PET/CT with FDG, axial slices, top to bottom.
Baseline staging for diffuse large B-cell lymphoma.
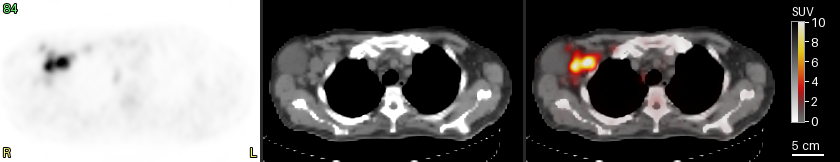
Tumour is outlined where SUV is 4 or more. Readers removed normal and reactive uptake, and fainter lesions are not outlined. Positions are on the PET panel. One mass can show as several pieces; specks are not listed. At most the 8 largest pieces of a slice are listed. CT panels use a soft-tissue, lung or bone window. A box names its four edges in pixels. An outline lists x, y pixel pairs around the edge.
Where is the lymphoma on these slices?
Slice 84, chest: tumour in the axilla, on the right, outline [48, 55, 42, 67, 45, 72, 67, 70, 70, 67, 70, 58, 67, 55, 54, 57], SUVmax 11.4.
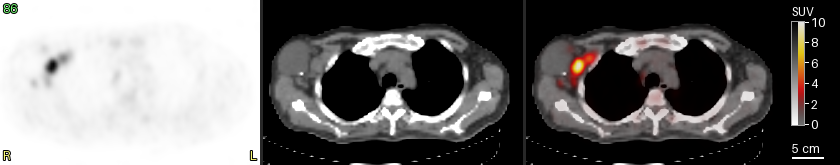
Slice 86, chest: tumour in the axilla, on the right, outline [64, 54, 58, 60, 51, 60, 45, 66, 48, 75, 52, 75, 61, 63, 68, 60], SUVmax 9.8.
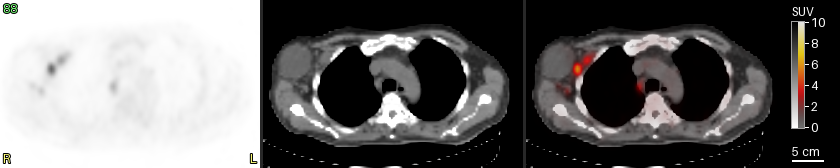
Slice 88, chest: tumour in the axilla, on the right, box left=48, top=65, right=55, bottom=73, SUVmax 6.2.
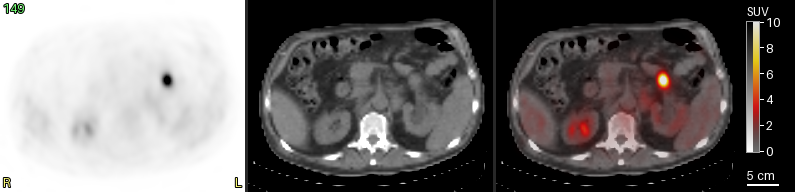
Slice 149, abdomen: tumour on the left, box left=162, top=72, right=173, bottom=87, SUVmax 14.4.
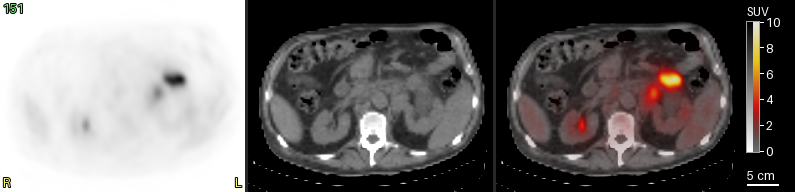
Slice 151, abdomen: tumour on the left, box left=155, top=90, right=162, bottom=97, SUVmax 4.9; on the left, box left=162, top=72, right=185, bottom=87, SUVmax 9.4.
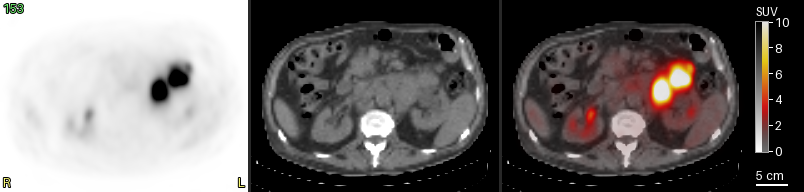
Slice 153, abdomen: tumour on the right, box left=85, top=112, right=93, bottom=119, SUVmax 4.9; on the left, outline [174, 62, 168, 65, 168, 71, 164, 75, 158, 75, 150, 83, 150, 101, 156, 107, 168, 102, 177, 90, 185, 90, 190, 85, 190, 74, 193, 68, 187, 62, 181, 65], SUVmax 19.6.
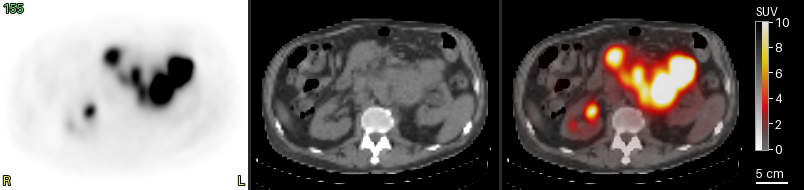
Slice 155, abdomen: tumour on the right, box left=83, top=103, right=95, bottom=120, SUVmax 10.4; on both sides of the midline, mainly on the left, outline [109, 47, 103, 53, 105, 67, 118, 74, 120, 84, 135, 94, 138, 105, 142, 108, 165, 110, 169, 108, 175, 97, 193, 82, 195, 63, 185, 55, 168, 55, 164, 65, 150, 68, 150, 76, 147, 80, 140, 65, 131, 65, 129, 70, 124, 70, 120, 66, 123, 62, 123, 51, 119, 47], SUVmax 21.2.
On these slices: tumour from the chest to the abdomen, partly in the axilla, on both sides, SUVmax 21.2.